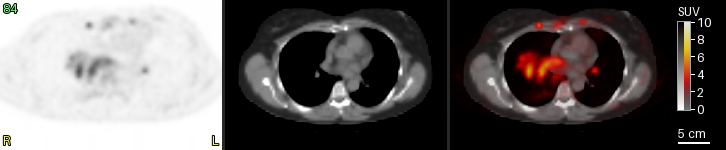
PET/CT with FDG, axial slices, top to bottom.
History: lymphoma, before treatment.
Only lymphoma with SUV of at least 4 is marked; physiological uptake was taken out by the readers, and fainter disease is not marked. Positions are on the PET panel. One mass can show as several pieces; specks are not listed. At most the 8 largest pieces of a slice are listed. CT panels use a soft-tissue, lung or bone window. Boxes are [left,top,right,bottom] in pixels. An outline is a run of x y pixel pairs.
Slice 84, chest:
- On the right, box [75,63,82,78], SUVmax 7.1
- In the mediastinum, on the right, outline 100 58 87 69 87 74 92 78 102 65 109 65 112 62 109 58 104 60, SUVmax 6.2
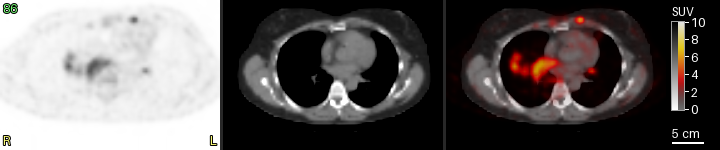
Slice 86, chest:
- On the right, box [65,55,73,70], SUVmax 6.3
- In the mediastinum, on the right, outline 95 58 87 64 88 78 99 73 101 68 110 65 109 60, SUVmax 6.7
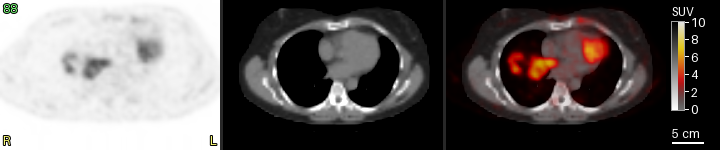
Slice 88, chest:
- On the right, box [65,63,73,73], SUVmax 5.7
- On the right, outline 88 58 82 73 86 78 94 78 110 65 109 60, SUVmax 6.8
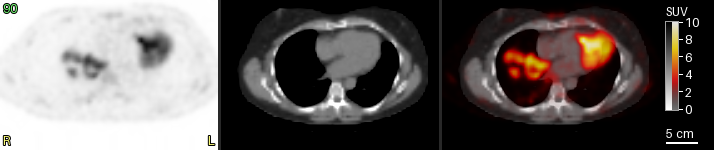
Slice 90, chest:
- On the right, outline 65 53 63 60 81 63 88 78 97 78 102 70 108 67 107 63 97 60 92 55 82 58 75 53, SUVmax 7.8
- On the right, box [68,68,75,78], SUVmax 5.5
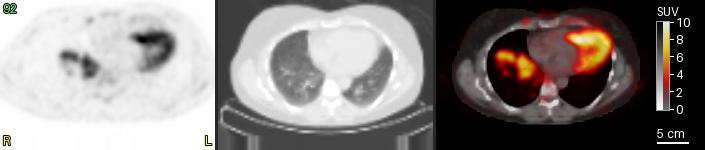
Slice 92, diaphragm: tumour on the right, outline 63 50 60 57 66 63 71 60 73 63 79 63 83 78 94 78 98 74 100 66 89 55 83 55 81 58 77 53, SUVmax 8.3.
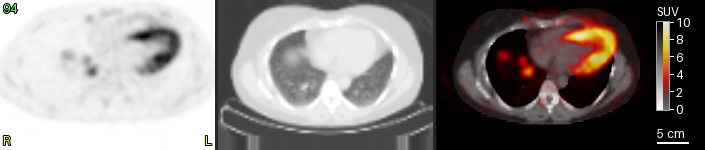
Slice 94, diaphragm: tumour on the right, box [87,68,97,75], SUVmax 6.4.
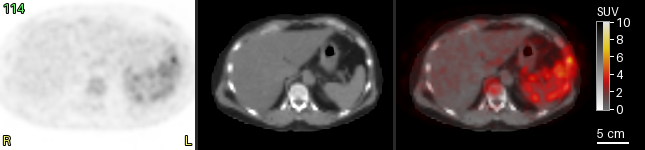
Slice 114, abdomen: tumour in the spleen, outline 174 55 170 58 172 64 169 67 161 65 158 71 164 78 169 78 173 74 173 69 178 64 178 59, SUVmax 6.4.
On these slices: tumour from the chest to the abdomen, partly in the mediastinum, on both sides, SUVmax 8.3.
Tissue diagnosis: Hodgkin lymphoma.